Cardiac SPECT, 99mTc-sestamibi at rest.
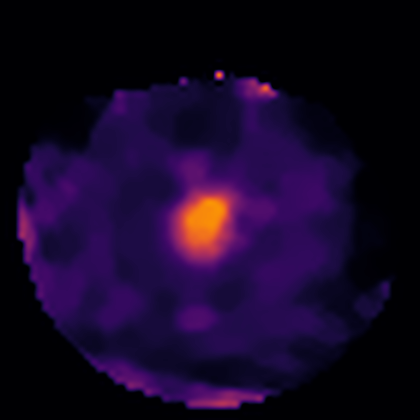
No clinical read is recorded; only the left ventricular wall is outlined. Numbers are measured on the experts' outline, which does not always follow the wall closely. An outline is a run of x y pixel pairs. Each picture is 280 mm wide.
The front of the chest is at the top and the patient's left on the right.
Transaxial slice 1 of 6, from the top down, 12 mm apart.
Wall outline 195 192 229 192 233 196 227 242 212 257 189 257 174 236 174 213.
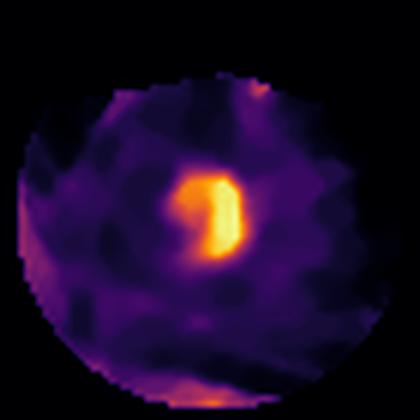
Slice 2.
Wall outline 195 168 224 168 243 186 251 201 251 236 243 251 224 263 192 261 186 254 192 231 168 211 168 195 181 176.
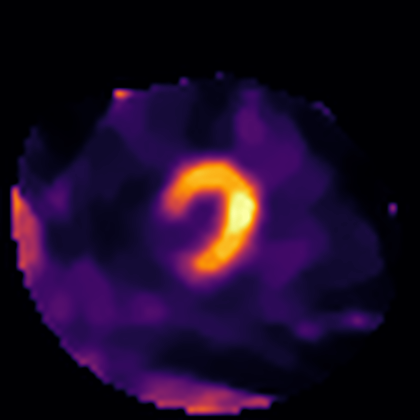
Slice 3.
Wall outline 207 156 218 156 251 176 257 183 257 200 263 212 257 219 251 248 239 261 218 275 195 275 186 261 216 230 216 202 211 197 195 197 183 214 171 215 162 206 162 195 186 164 200 162.
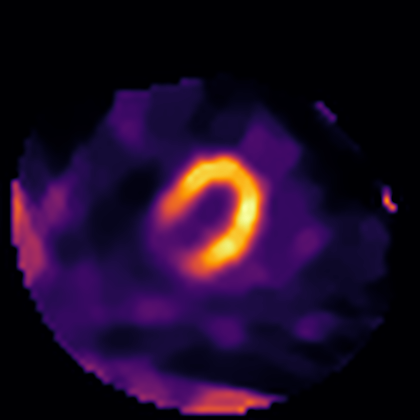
Slice 4.
Wall outline 201 156 236 156 263 183 263 224 249 251 218 275 189 275 180 261 226 221 234 206 232 192 224 185 213 185 176 221 165 221 156 212 164 192.
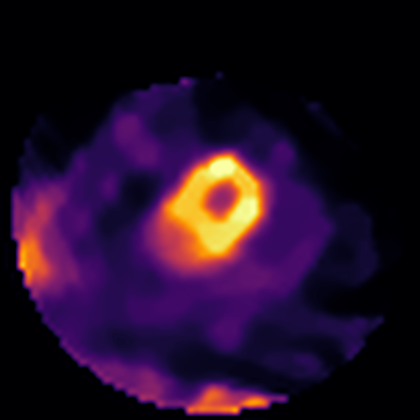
Slice 5.
Wall outline 219 150 233 152 267 186 269 212 230 263 218 269 177 269 156 248 156 213 182 174.
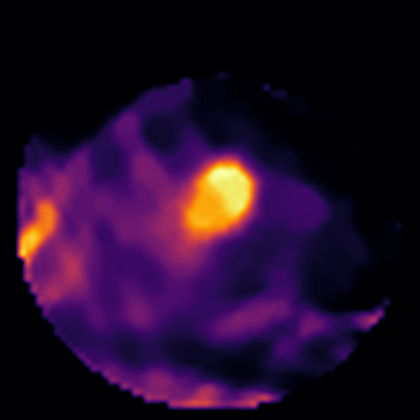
Slice 6.
Wall outline 219 156 236 156 255 174 257 206 242 227 213 239 194 257 178 257 156 230 162 207 204 164.
Outlined in 3D, the left ventricular wall measures 215 mL.